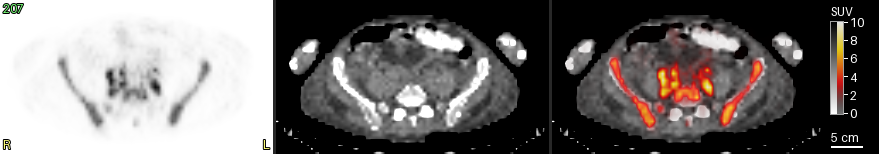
PET/CT with FDG, axial slices, top to bottom.
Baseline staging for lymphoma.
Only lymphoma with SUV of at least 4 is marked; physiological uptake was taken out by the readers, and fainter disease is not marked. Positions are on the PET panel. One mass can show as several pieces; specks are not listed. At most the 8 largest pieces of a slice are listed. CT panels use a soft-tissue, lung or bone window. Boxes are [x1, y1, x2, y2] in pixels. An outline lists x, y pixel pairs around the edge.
Slice 207, pelvis:
- Mainly on the right, crossing the midline, outline [110, 67, 105, 78, 109, 80, 110, 97, 121, 90, 124, 100, 131, 97, 148, 99, 143, 85, 138, 88, 126, 87, 126, 73, 121, 68, 118, 77, 122, 81, 118, 87, 111, 68], SUVmax 9.6
- On the left, outline [148, 75, 150, 88, 159, 96, 160, 83], SUVmax 9.7
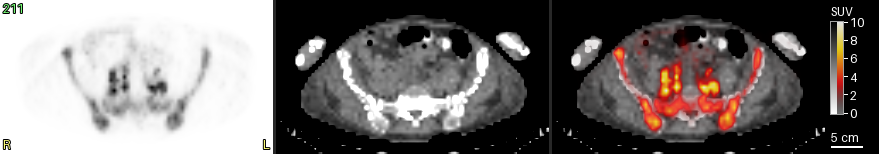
Slice 211, pelvis:
- On the right, outline [124, 65, 123, 83, 118, 89, 116, 87, 119, 80, 116, 69, 109, 73, 110, 96, 115, 96, 120, 89, 126, 92, 130, 88, 126, 80, 129, 69], SUVmax 10.5
- On the left, box [147, 82, 167, 96], SUVmax 9.7
- On the left, box [154, 69, 160, 75], SUVmax 4.9
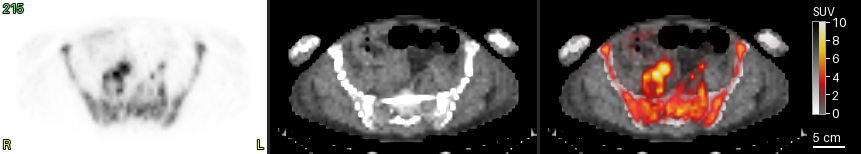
Slice 215, pelvis:
- On the right, outline [120, 62, 115, 68, 103, 72, 103, 88, 109, 92, 106, 84, 111, 79, 116, 84, 118, 96, 123, 92, 123, 78, 130, 74, 130, 62], SUVmax 10.5
- On the left, box [157, 86, 164, 96], SUVmax 6.7
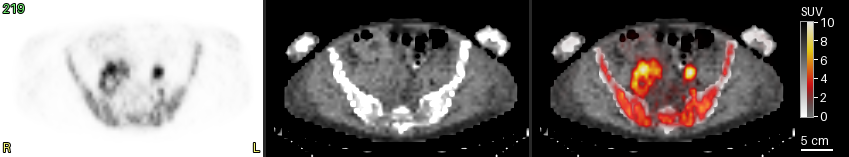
Slice 219, pelvis:
- On the right, outline [108, 62, 114, 66, 124, 62, 130, 70, 128, 78, 124, 74, 116, 76, 120, 84, 108, 96, 100, 88], SUVmax 10.0
- On the left, box [154, 65, 164, 79], SUVmax 10.4
- On the left, box [161, 89, 164, 95], SUVmax 5.4
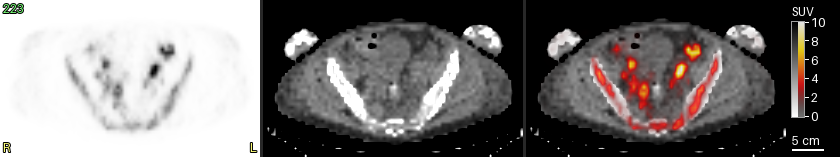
Slice 223, pelvis:
- On the right, box [103, 58, 109, 68], SUVmax 7.2
- On the right, box [113, 86, 123, 99], SUVmax 7.1
- On the left, box [151, 65, 161, 79], SUVmax 10.3
- On the left, box [161, 44, 174, 58], SUVmax 8.9
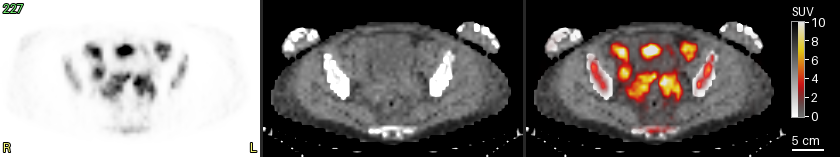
Slice 227, pelvis:
- On the right, box [86, 44, 103, 61], SUVmax 10.5
- On the right, box [92, 68, 106, 79], SUVmax 9.2
- On the right, outline [128, 72, 125, 75, 114, 75, 106, 83, 103, 95, 112, 99, 122, 92, 123, 84, 130, 78], SUVmax 10.3
- On the left, outline [138, 75, 133, 80, 137, 95, 148, 92, 153, 100, 154, 83, 151, 77], SUVmax 10.8
- On the left, outline [158, 41, 154, 50, 164, 62, 172, 45], SUVmax 8.8
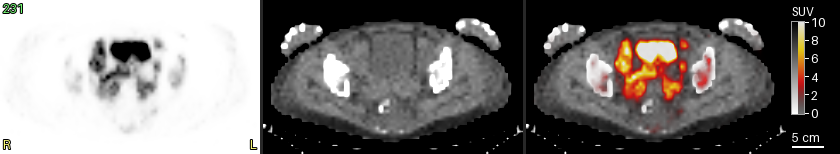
Slice 231, pelvis:
- On the right, outline [97, 41, 92, 49, 89, 68, 99, 77, 99, 95, 108, 93, 115, 96, 120, 91, 120, 83, 116, 81, 129, 79, 130, 69, 117, 65, 104, 75, 106, 49, 102, 41], SUVmax 12.5
- On the left, outline [138, 74, 137, 92, 141, 99, 146, 99, 149, 90, 154, 92, 154, 83, 145, 82], SUVmax 7.3
- On the left, box [154, 41, 161, 48], SUVmax 6.4
These slices show tumour at the level of the pelvis, on both sides; the highest SUV on them is 12.5.
Histology: diffuse large B-cell lymphoma.